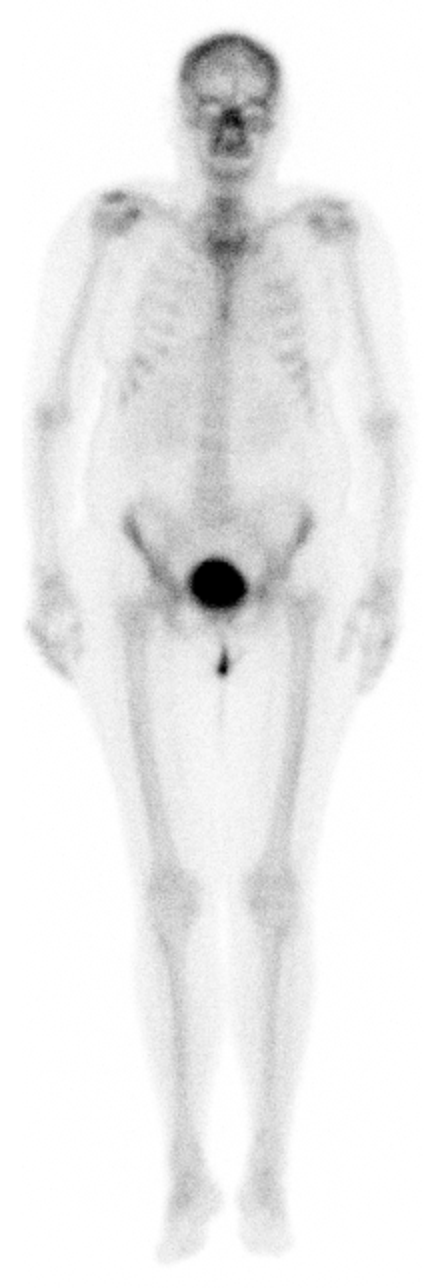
Anterior.
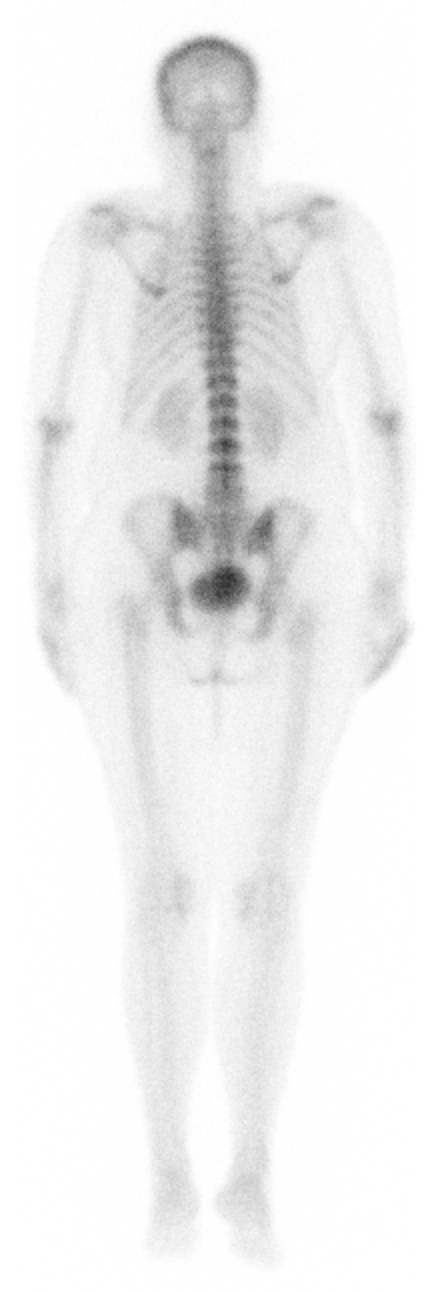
Posterior.
Whole-body Tc-99m MDP bone scan.
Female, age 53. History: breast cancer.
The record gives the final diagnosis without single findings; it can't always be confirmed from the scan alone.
Reported diagnosis: no bone metastases.